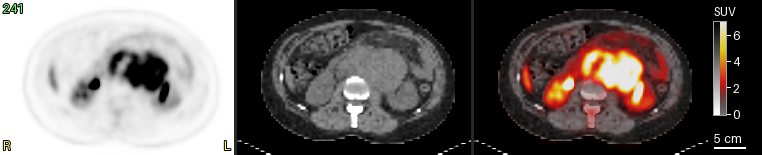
PET/CT with FDG, axial slices, top to bottom.
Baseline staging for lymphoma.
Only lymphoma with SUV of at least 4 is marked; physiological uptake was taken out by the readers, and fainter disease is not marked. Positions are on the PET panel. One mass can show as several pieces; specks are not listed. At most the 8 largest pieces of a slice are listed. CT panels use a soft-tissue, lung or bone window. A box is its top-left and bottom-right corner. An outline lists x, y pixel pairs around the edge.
Slice 241, abdomen: tumour mainly on the left, crossing the midline, outline [117, 51, 109, 59, 109, 73, 112, 76, 117, 73, 117, 65, 126, 56, 128, 56, 130, 62, 122, 72, 122, 78, 132, 85, 133, 89, 140, 86, 145, 91, 155, 94, 160, 89, 168, 73, 168, 64, 160, 56, 149, 51, 143, 56, 139, 56, 136, 53], SUVmax 9.9.
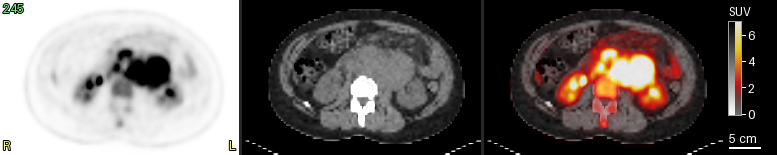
Slice 245, abdomen: tumour mainly on the left, crossing the midline, outline [123, 48, 117, 54, 117, 59, 107, 76, 121, 74, 128, 84, 145, 86, 150, 91, 170, 84, 170, 61, 165, 56, 136, 58, 129, 48], SUVmax 10.6.
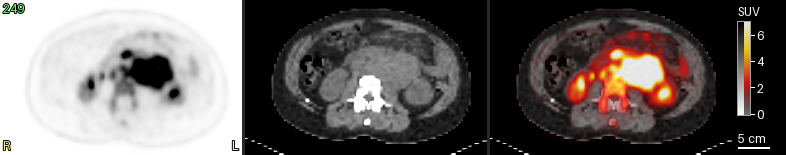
Slice 249, abdomen: tumour on the right, box (110, 71), (115, 79), SUVmax 5.4; on the left, outline [123, 51, 119, 58, 130, 58, 132, 62, 128, 66, 120, 66, 123, 79, 131, 79, 140, 86, 148, 86, 156, 91, 173, 81, 171, 62, 165, 56, 156, 53, 154, 56, 144, 58, 137, 56, 132, 51], SUVmax 10.8.
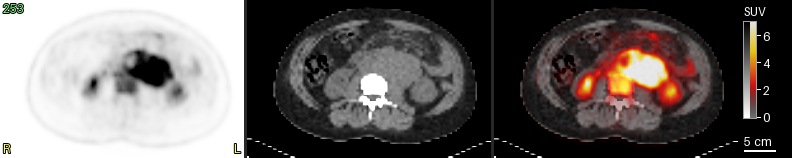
Slice 253, abdomen: tumour mainly on the left, crossing the midline, outline [133, 51, 135, 64, 123, 66, 122, 70, 115, 76, 131, 82, 148, 84, 151, 87, 164, 87, 166, 82, 173, 78, 170, 64, 165, 59, 144, 51], SUVmax 10.1.
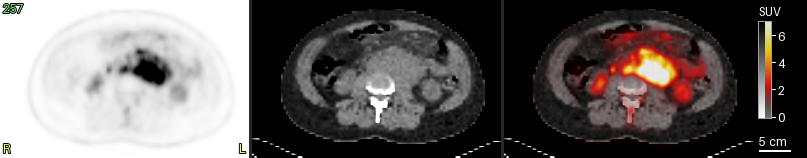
Slice 257, abdomen: tumour mainly on the left, crossing the midline, outline [138, 48, 137, 55, 140, 57, 137, 59, 137, 65, 123, 66, 119, 73, 130, 71, 150, 84, 160, 86, 165, 84, 170, 76, 168, 65, 157, 56, 151, 56, 147, 51], SUVmax 10.4.
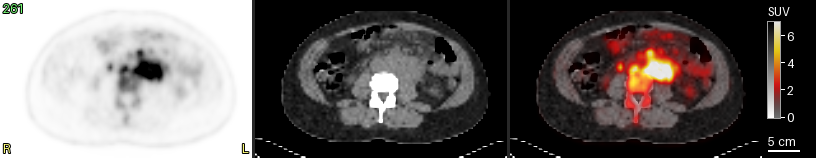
Slice 261, abdomen: tumour mainly on the left, crossing the midline, outline [138, 51, 137, 65, 133, 69, 123, 66, 120, 69, 120, 76, 128, 71, 133, 79, 160, 81, 165, 69, 160, 61, 147, 59, 142, 51], SUVmax 9.8.
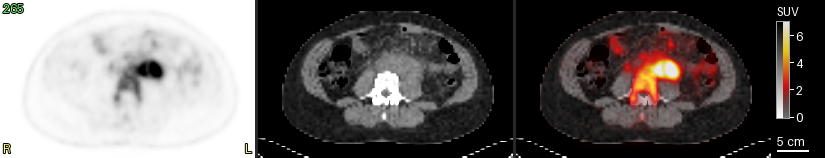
Slice 265, abdomen: tumour on the left, outline [144, 61, 130, 67, 136, 79, 140, 76, 160, 79, 163, 76, 163, 67, 157, 61], SUVmax 9.1.
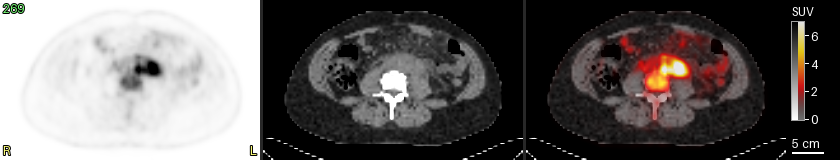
Slice 269, abdomen: tumour on the left, box (133, 59), (161, 76), SUVmax 8.9.
On these slices: tumour at the level of the abdomen, on both sides, SUVmax 10.8.
Histology: follicular lymphoma.